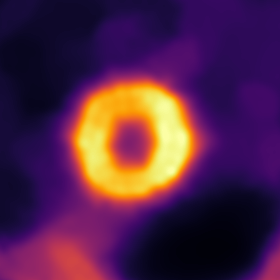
Cardiac SPECT, 99mTc-sestamibi at rest.
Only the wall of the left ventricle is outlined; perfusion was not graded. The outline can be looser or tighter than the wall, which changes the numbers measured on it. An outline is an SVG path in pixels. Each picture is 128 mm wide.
On short-axis slices the anterior wall is at the top and the septum on the left; the apex points right on the vertical and up on the horizontal long axis.
Apical short-axis slice.
Wall outline M140 74L167 78L188 98L201 126V156L183 185L150 205H96L83 193L65 144L75 101L108 77Z.
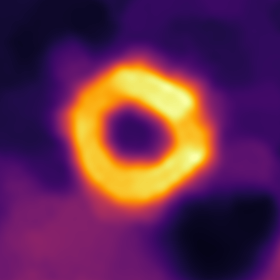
Short axis, mid-ventricle.
Wall outline M133 53H143L202 85L217 120L218 160L199 182L148 219L103 220L84 198L83 185L62 132V115L76 82L105 63L122 61Z; cavity M124 111L158 128L160 142L153 153L126 155L114 144L108 123Z.
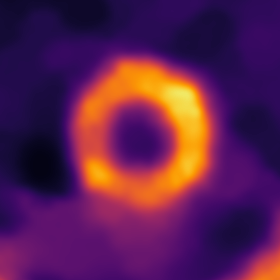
Basal short-axis slice.
Wall outline M122 58H157L182 69L201 82L214 111L215 151L205 184L182 199L171 215L152 226L133 217L114 219L99 214L72 152V118L78 98L103 70Z; cavity M128 105L146 108L164 129L165 156L146 170L125 169L109 144L114 120Z.
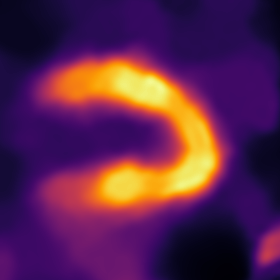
Vertical long axis.
Wall outline M106 53L141 55L187 85L206 105L227 159L210 190L123 223L114 219H79L53 208L47 192L56 175L67 171L84 174L133 155L151 158L163 150L170 138L164 125L96 105L76 108L46 97L41 85L46 76Z.
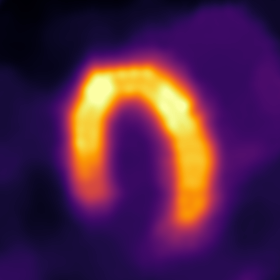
Horizontal long axis.
Wall outline M149 59L170 63L192 81L209 131L217 142L215 206L189 235H175L167 227L162 144L141 110L124 107L110 122L106 200L99 205H87L72 191L71 169L66 160V107L76 93V79L88 65Z.
Outlined in 3D, the left ventricular wall measures 215 mL.